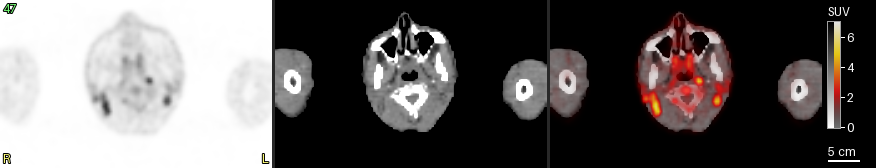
Axial 18F-FDG PET/CT slices; each shows PET in inverted grey, CT and fused PET/CT.
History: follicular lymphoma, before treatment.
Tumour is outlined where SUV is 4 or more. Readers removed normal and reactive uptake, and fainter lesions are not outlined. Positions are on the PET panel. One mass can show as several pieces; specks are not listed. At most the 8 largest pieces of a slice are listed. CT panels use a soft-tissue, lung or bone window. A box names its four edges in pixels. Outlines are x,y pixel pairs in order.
Slice 47, neck:
- On the right, box left=102, top=100, right=110, bottom=113, SUVmax 5.8
- On the left, box left=165, top=98, right=170, bottom=103, SUVmax 4.7
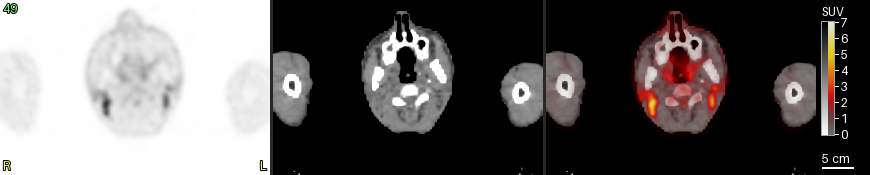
Slice 49, neck:
- On the right, box left=102, top=100, right=110, bottom=115, SUVmax 5.9
- On the left, box left=165, top=98, right=168, bottom=105, SUVmax 4.3
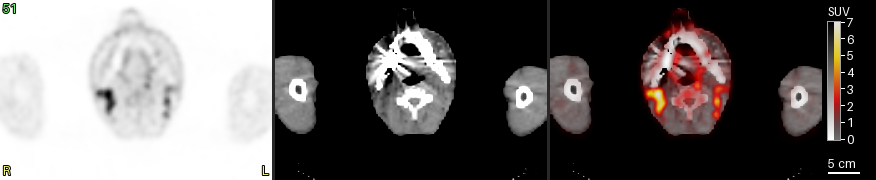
Slice 51, neck: tumour on the right, outline [98,90,97,94,107,101,107,112,110,112,115,104,112,98,112,90], SUVmax 7.6.
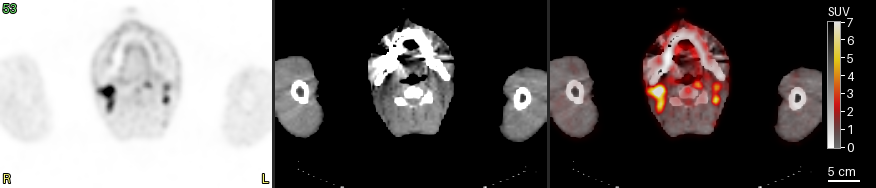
Slice 53, neck:
- On the right, outline [109,85,96,91,107,99,107,109,112,110,115,104,112,96,115,89], SUVmax 9.8
- On the left, box left=162, top=96, right=169, bottom=103, SUVmax 6.2
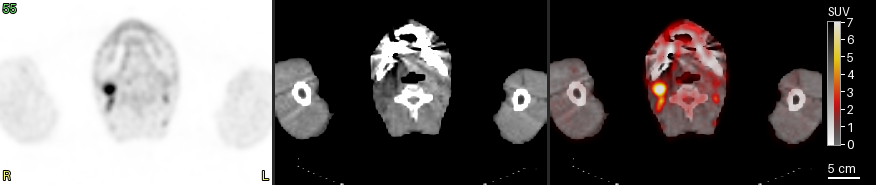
Slice 55, neck:
- On the right, box left=102, top=82, right=115, bottom=95, SUVmax 9.0
- On the right, box left=110, top=98, right=112, bottom=105, SUVmax 5.3
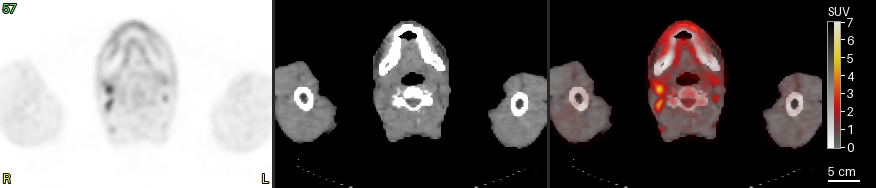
Slice 57, neck:
- On the right, box left=107, top=85, right=112, bottom=93, SUVmax 5.2
- On the right, box left=107, top=101, right=112, bottom=108, SUVmax 4.5
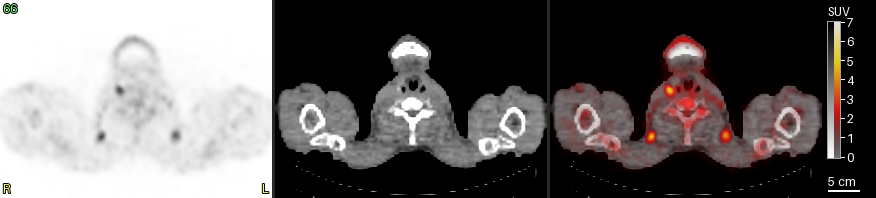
Slice 66, neck: tumour on the right, box left=117, top=88, right=122, bottom=93, SUVmax 5.0.
On these slices: tumour at the level of the neck, on both sides, SUVmax 9.8.